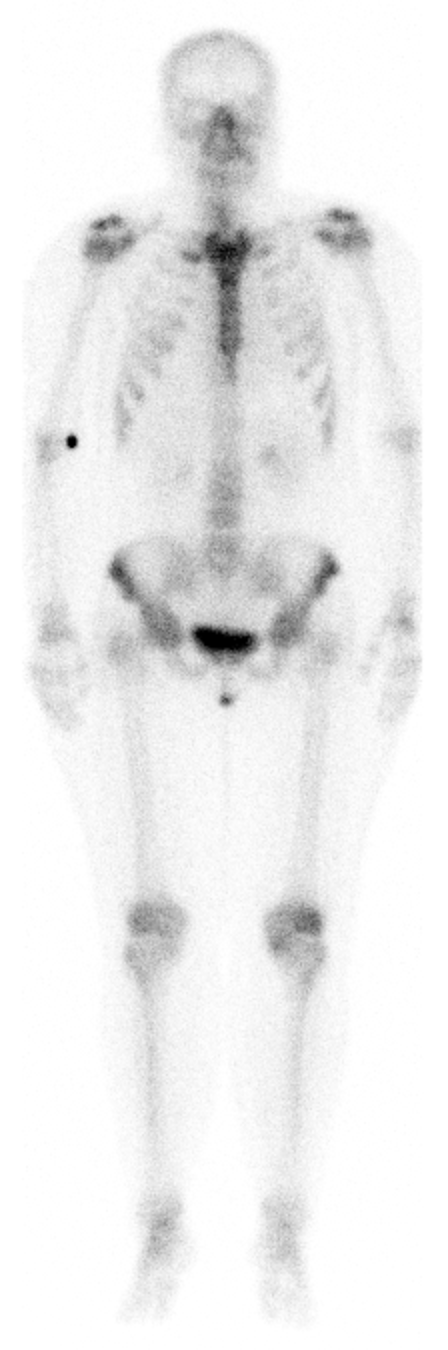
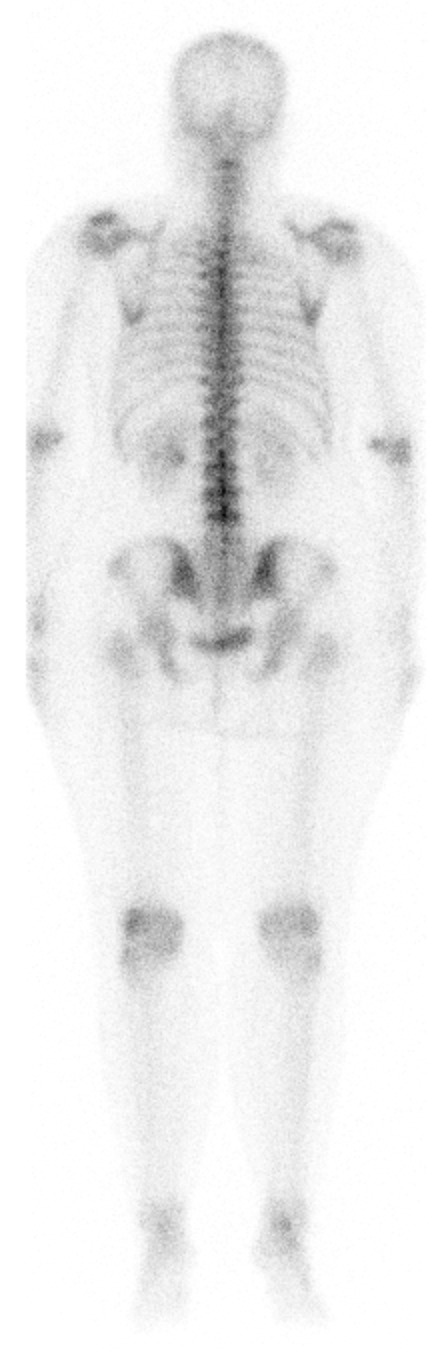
Whole-body Tc-99m MDP bone scan.
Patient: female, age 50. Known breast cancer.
Anterior and posterior views.
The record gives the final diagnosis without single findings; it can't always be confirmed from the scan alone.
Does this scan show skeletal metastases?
No bone metastases.